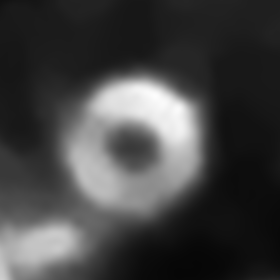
Cardiac SPECT, 99mTc-sestamibi at rest.
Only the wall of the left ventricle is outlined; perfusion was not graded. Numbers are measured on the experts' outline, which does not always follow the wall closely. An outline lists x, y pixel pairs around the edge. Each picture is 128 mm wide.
On short-axis slices the anterior wall is at the top and the septum on the left; the apex points right on the vertical and up on the horizontal long axis.
Apical short-axis slice.
Wall outline [145, 73, 168, 80, 187, 99, 203, 104, 207, 131, 200, 140, 202, 169, 154, 215, 115, 218, 106, 224, 94, 208, 69, 188, 59, 134, 97, 84, 121, 74]; cavity [124, 135, 146, 139, 149, 156, 140, 163, 125, 162, 117, 151].
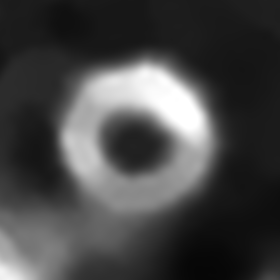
Mid-ventricular short-axis slice.
Wall outline [134, 57, 165, 60, 198, 84, 205, 106, 218, 126, 220, 141, 203, 182, 194, 191, 129, 227, 109, 228, 80, 204, 76, 179, 64, 165, 59, 122, 75, 84, 87, 69, 118, 65]; cavity [132, 118, 144, 121, 169, 142, 168, 153, 151, 173, 118, 172, 102, 145, 101, 132, 111, 121].
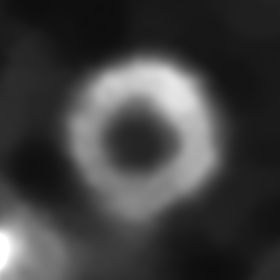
Short axis, basal third.
Wall outline [127, 58, 176, 59, 200, 78, 218, 119, 222, 147, 221, 163, 198, 191, 182, 195, 141, 226, 119, 221, 103, 209, 97, 183, 84, 176, 75, 162, 69, 124, 86, 81]; cavity [122, 113, 145, 114, 171, 138, 169, 156, 146, 174, 127, 173, 103, 145, 103, 133].
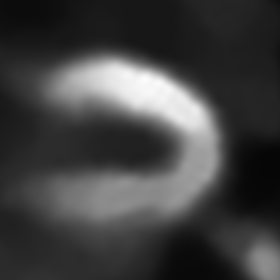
Vertical long-axis slice.
Wall outline [106, 54, 135, 57, 160, 69, 186, 83, 212, 106, 224, 154, 211, 187, 183, 214, 162, 220, 142, 216, 96, 228, 74, 217, 64, 217, 53, 207, 50, 187, 59, 176, 78, 180, 112, 171, 121, 176, 145, 172, 156, 177, 167, 172, 174, 157, 173, 140, 152, 123, 102, 110, 78, 115, 48, 102, 43, 84, 53, 69].
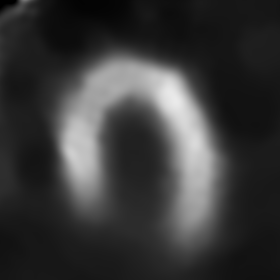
Horizontal long axis.
Wall outline [115, 55, 177, 70, 220, 148, 218, 207, 215, 218, 198, 240, 180, 237, 170, 221, 174, 173, 167, 159, 165, 137, 147, 108, 131, 103, 107, 118, 100, 142, 104, 199, 99, 204, 85, 209, 59, 164, 60, 129, 56, 118, 60, 104, 86, 67].
Volume of the experts' 3D outline of the wall: 222 mL.